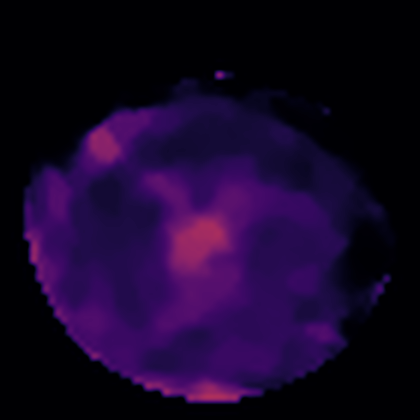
Myocardial perfusion SPECT with Tc-99m sestamibi at rest.
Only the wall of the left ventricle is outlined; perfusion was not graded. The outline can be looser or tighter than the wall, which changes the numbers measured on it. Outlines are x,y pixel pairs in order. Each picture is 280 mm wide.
The front of the chest is at the top and the patient's left on the right.
Transaxial slice 1 of 7, from the top down, 12 mm apart.
Wall outline [201,216,212,216,225,228,226,243,210,247,199,263,176,262,174,237].
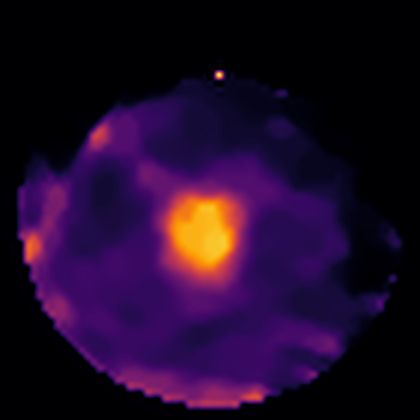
Slice 2.
Wall outline [189,186,201,192,230,192,245,207,245,230,239,237,233,272,218,287,201,287,174,273,162,260,162,213,170,198].
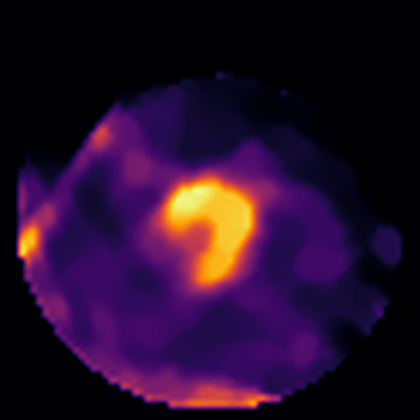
Slice 3.
Wall outline [207,168,245,182,263,201,263,224,251,243,243,275,212,293,195,293,186,284,180,255,152,233,150,219,164,192,180,176,200,174].
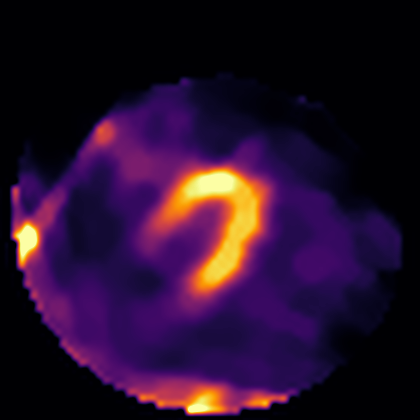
Slice 4.
Wall outline [189,162,230,162,257,176,269,189,269,224,251,249,245,272,212,299,188,298,186,273,210,242,215,212,207,209,194,221,158,239,144,230,168,183].
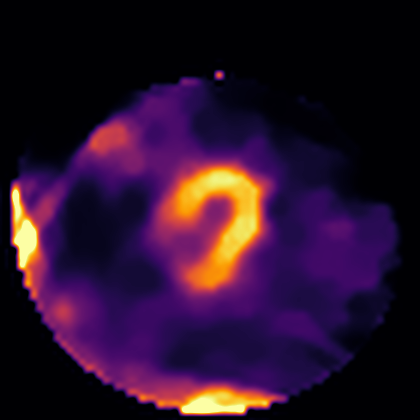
Slice 5.
Wall outline [189,162,236,162,263,183,263,236,245,255,243,269,212,293,186,291,174,267,202,245,222,212,221,206,212,204,208,214,188,233,165,239,156,230,156,207,176,174].
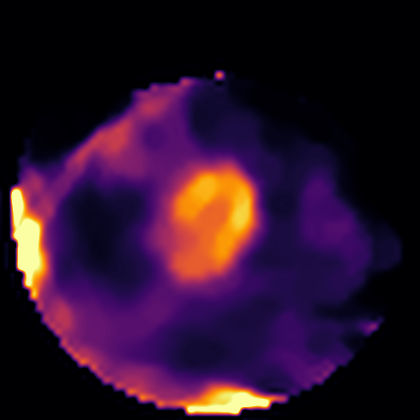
Slice 6.
Wall outline [201,162,230,162,255,186,257,230,227,273,194,287,183,287,168,272,168,261,162,254,162,207,178,191,187,170].
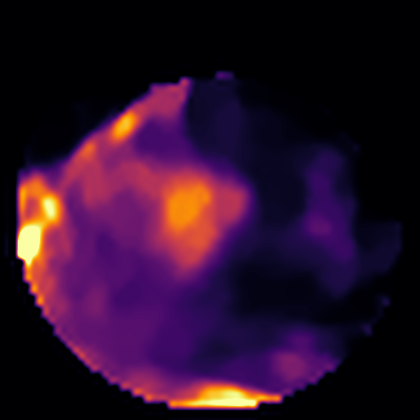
Slice 7.
Wall outline [195,180,224,180,237,192,243,208,238,219,223,228,215,248,197,267,178,269,168,254,174,242,174,214,185,207,186,189].
Outlined in 3D, the left ventricular wall measures 274 mL.